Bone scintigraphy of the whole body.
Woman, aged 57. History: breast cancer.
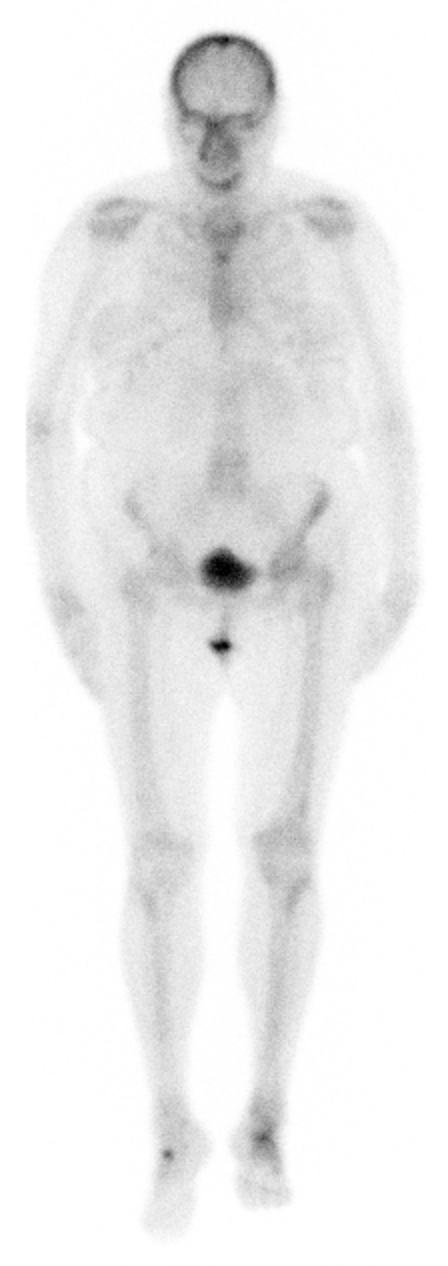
Anterior view.
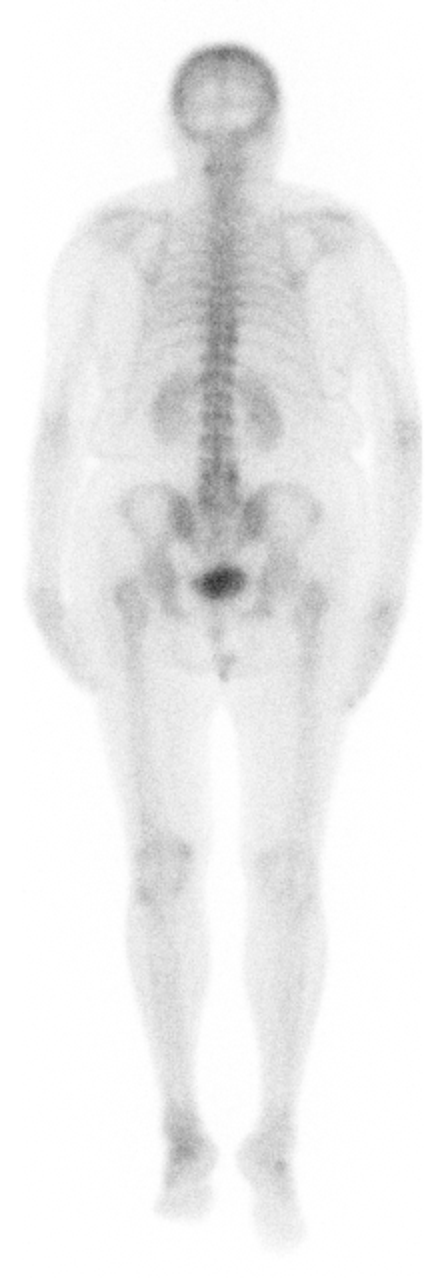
Posterior view.
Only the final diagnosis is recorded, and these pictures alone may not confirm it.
Diagnosis: no bone metastases